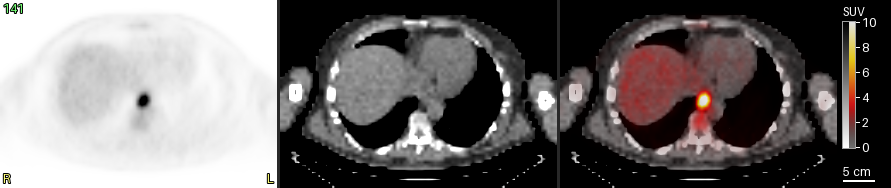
FDG PET/CT cross-sections from the top down: PET, CT and both together.
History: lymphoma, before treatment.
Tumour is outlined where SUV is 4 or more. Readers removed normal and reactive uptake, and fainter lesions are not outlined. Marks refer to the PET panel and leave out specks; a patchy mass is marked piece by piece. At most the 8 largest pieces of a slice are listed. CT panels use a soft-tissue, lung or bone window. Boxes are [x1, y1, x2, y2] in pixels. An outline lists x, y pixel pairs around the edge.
{"slice": 141, "level": "diaphragm", "tumour": [{"place": "near the midline", "box": [137, 92, 150, 109], "suv_max": 14.3}]}
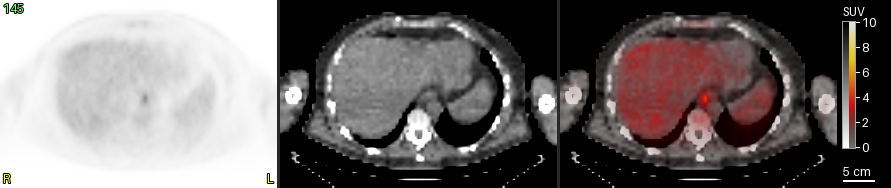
{"slice": 145, "level": "diaphragm", "tumour": [{"place": "on the left", "box": [144, 96, 147, 102], "suv_max": 4.5}]}
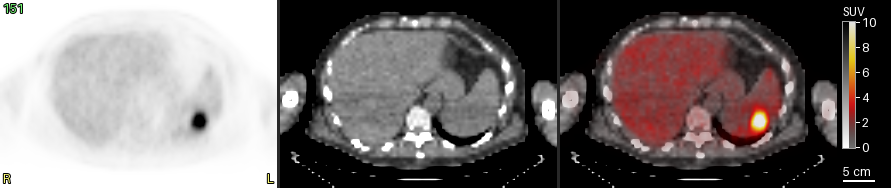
{"slice": 151, "level": "abdomen", "tumour": [{"place": "in the spleen", "box": [192, 109, 209, 133], "suv_max": 13.5}]}
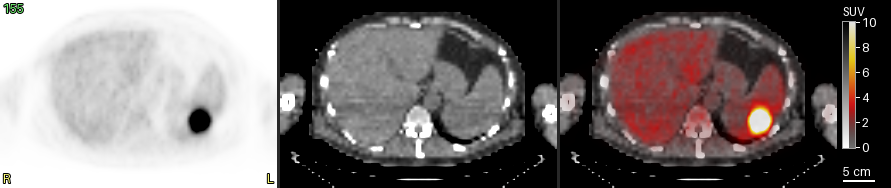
{"slice": 155, "level": "abdomen", "tumour": [{"place": "in the spleen", "outline": [196, 106, 188, 114, 188, 132, 193, 137, 200, 137, 209, 132, 212, 114, 204, 106], "suv_max": 19.6}]}
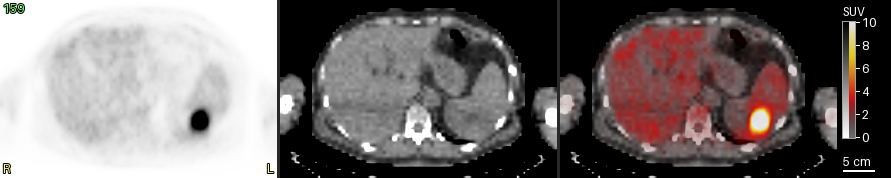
{"slice": 159, "level": "abdomen", "tumour": [{"place": "in the spleen", "outline": [199, 106, 188, 117, 188, 129, 193, 134, 205, 133, 212, 122, 212, 114], "suv_max": 17.3}]}
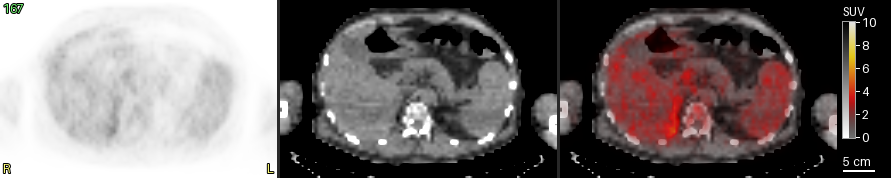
{"slice": 167, "level": "abdomen", "tumour": [{"place": "on the right", "box": [109, 127, 116, 134], "suv_max": 4.8}]}
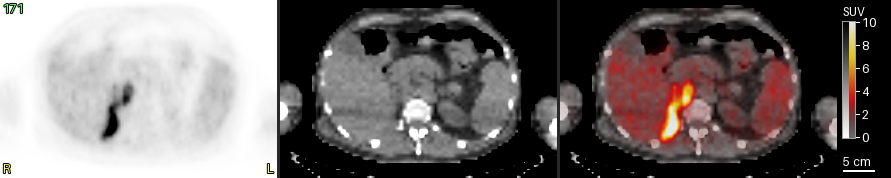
{"slice": 171, "level": "abdomen", "tumour": [{"place": "on the right", "outline": [128, 81, 123, 87, 123, 94, 118, 96, 114, 91, 113, 101, 106, 107, 106, 121, 99, 140, 109, 140, 120, 129, 116, 112, 133, 99, 133, 86], "suv_max": 17.5}]}
On these slices: tumour from the diaphragm to the abdomen, partly in the spleen, on both sides, SUVmax 19.6.
Histology: diffuse large B-cell lymphoma.